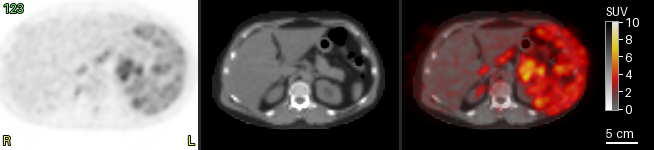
FDG PET/CT cross-sections from the top down: PET, CT and both together.
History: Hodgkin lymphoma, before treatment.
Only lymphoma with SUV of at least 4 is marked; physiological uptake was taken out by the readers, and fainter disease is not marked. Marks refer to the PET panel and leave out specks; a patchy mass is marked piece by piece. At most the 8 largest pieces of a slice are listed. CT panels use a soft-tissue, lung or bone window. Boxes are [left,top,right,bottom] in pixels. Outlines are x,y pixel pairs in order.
Slice 123, abdomen: tumour near the midline, box [98,57,103,63], SUVmax 4.4; on the left, outline [121,60,118,65,118,77,124,83,128,82,131,73,134,73,139,78,143,77,142,65,134,67,132,60], SUVmax 7.4; on the left, box [128,87,135,93], SUVmax 4.2; on the left, box [133,97,148,108], SUVmax 5.9; on the left, box [135,28,143,35], SUVmax 5.0; on the left, box [135,80,143,88], SUVmax 4.3; in the spleen, box [153,65,170,75], SUVmax 5.6; in the spleen, box [160,85,175,98], SUVmax 4.5.
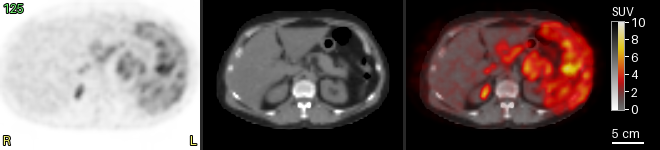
Slice 125, abdomen: tumour on the right, box [75,85,83,98], SUVmax 7.2; on the left, box [98,47,115,62], SUVmax 5.1; on the left, outline [126,52,117,64,117,71,127,80,132,74,125,61,126,58,130,57,130,53], SUVmax 6.3; on the left, box [135,25,143,35], SUVmax 4.9; in the spleen, box [140,82,152,93], SUVmax 4.9; in the spleen, box [152,85,163,98], SUVmax 5.5; on the left, outline [156,40,155,47,160,49,160,51,157,54,155,72,161,78,169,78,183,51,178,50,174,57,171,57,168,44,164,40], SUVmax 8.4; in the spleen, box [170,82,183,103], SUVmax 5.4.
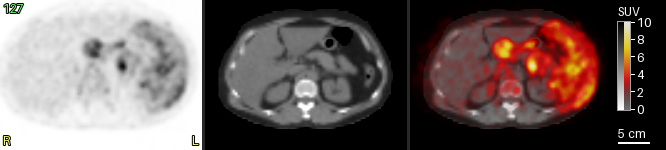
Slice 127, abdomen: tumour near the midline, box [85,40,105,60], SUVmax 8.0; on the left, box [112,40,125,50], SUVmax 6.4; on the left, box [117,52,130,73], SUVmax 9.9; in the spleen, outline [146,20,137,26,140,30,145,29,145,33,142,37,155,45,160,55,152,61,154,64,145,70,145,75,153,73,157,76,157,82,160,84,156,87,153,87,152,80,147,78,140,83,140,87,143,90,146,88,152,99,157,100,165,91,165,86,160,81,169,80,167,77,180,63,184,67,185,61,173,57,171,52,165,49,167,43,150,31,150,24], SUVmax 7.2; on the left, box [137,58,140,62], SUVmax 4.2; in the spleen, outline [180,73,180,80,172,86,163,108,176,103,185,91,185,79,180,72], SUVmax 6.8.
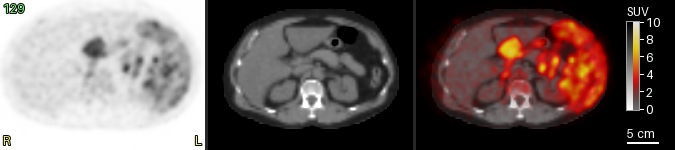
Slice 129, abdomen: tumour near the midline, outline [96,37,86,42,82,50,93,62,108,56,103,39], SUVmax 7.9; on the left, box [122,62,130,73], SUVmax 8.1; on the left, outline [138,54,135,58,135,68,132,71,134,79,135,79,143,64,143,59], SUVmax 7.0; on the left, outline [154,20,145,23,142,36,151,38,156,33,157,41,164,45,173,34], SUVmax 6.6; in the spleen, outline [163,50,161,57,152,59,152,66,147,70,152,76,142,84,155,97,156,103,165,97,165,92,173,81,173,74,180,69,179,62,170,61,175,53], SUVmax 7.3; in the spleen, outline [187,70,180,73,185,81,175,88,175,93,168,103,170,107,177,105,188,91,190,76], SUVmax 5.8.
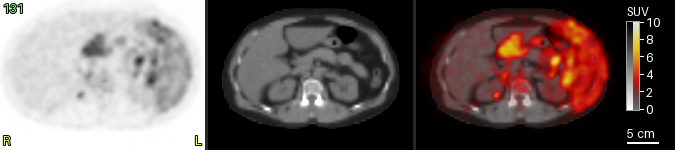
Slice 131, abdomen: tumour near the midline, outline [96,35,82,49,82,54,86,58,104,58,110,52,110,48,107,50,105,48,105,36], SUVmax 7.2; on the left, outline [138,55,135,58,137,71,131,74,135,79,145,62,144,55], SUVmax 8.4; in the spleen, outline [153,50,150,53,152,69,145,78,145,84,149,88,155,87,166,71,168,75,168,76,172,69,169,65,163,65,158,69,158,51], SUVmax 8.3; on the left, outline [153,20,147,34,155,39,158,45,165,47,163,57,166,60,173,56,168,41,173,34,157,20], SUVmax 6.8; in the spleen, outline [161,87,158,90,160,96,157,99,158,105,163,104,165,96,163,94,168,91,166,87], SUVmax 4.5; in the spleen, box [173,90,183,103], SUVmax 4.2; on the left, box [175,48,182,55], SUVmax 4.2; in the spleen, box [185,60,190,77], SUVmax 4.5.
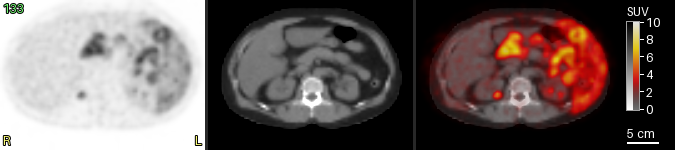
Slice 133, abdomen: tumour on the right, outline [96,32,82,49,81,58,104,55,107,52,103,44,105,36,101,32], SUVmax 8.0; on the left, box [118,35,125,40], SUVmax 4.7; in the spleen, outline [154,45,144,47,135,58,136,75,143,71,140,67,147,60,157,68,147,74,147,81,151,85,158,81,158,76,168,66,166,63,161,67,158,64,160,51], SUVmax 7.7; on the left, box [145,20,155,25], SUVmax 4.5; on the left, outline [161,25,152,31,152,39,165,47,166,58,167,58,173,31], SUVmax 6.9; in the spleen, outline [171,93,161,95,157,104,171,103,175,96], SUVmax 5.1; in the spleen, box [177,55,183,63], SUVmax 4.3; in the spleen, box [182,62,190,75], SUVmax 4.9.
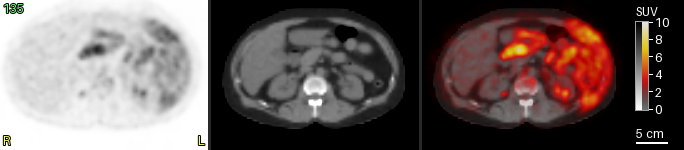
Slice 135, abdomen: tumour on the right, box [80,42,108,60], SUVmax 8.9; near the midline, outline [101,29,97,33,99,38,124,40,125,38], SUVmax 5.5; on the left, outline [152,45,140,51,135,67,147,63,155,55,155,48], SUVmax 6.5; on the left, box [148,20,155,25], SUVmax 4.6; on the left, outline [158,25,149,34,159,43,170,45,181,42,172,30,165,25], SUVmax 6.7; in the spleen, box [155,60,165,77], SUVmax 4.6; in the spleen, outline [162,47,158,51,168,64,168,77,174,78,175,71,180,70,180,62,185,57,185,50,179,47,178,53,173,55,173,61,169,62,168,51], SUVmax 5.5; in the spleen, box [160,90,175,108], SUVmax 5.7.
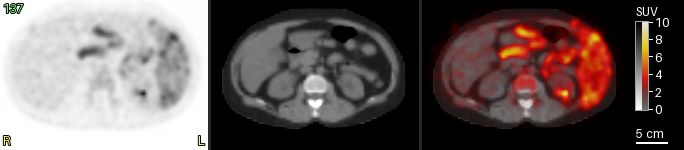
Slice 137, abdomen: tumour on the right, outline [97,45,84,47,78,57,81,60,89,55,102,55,105,50], SUVmax 7.3; near the midline, box [93,27,115,38], SUVmax 7.2; on the left, box [108,40,120,48], SUVmax 5.3; on the left, outline [148,50,146,55,140,56,140,62,144,66,153,54,152,50], SUVmax 6.1; on the left, outline [169,32,161,39,165,41,165,44,158,53,163,61,158,68,158,75,159,76,161,68,164,68,169,73,180,70,177,57,171,60,168,59,168,51,174,43,178,44,178,55,181,60,185,60,183,46,178,36,174,32], SUVmax 7.7; in the spleen, box [160,83,178,108], SUVmax 6.3.
These slices show tumour at the level of the abdomen, partly in the spleen, on both sides; the highest SUV on them is 9.9.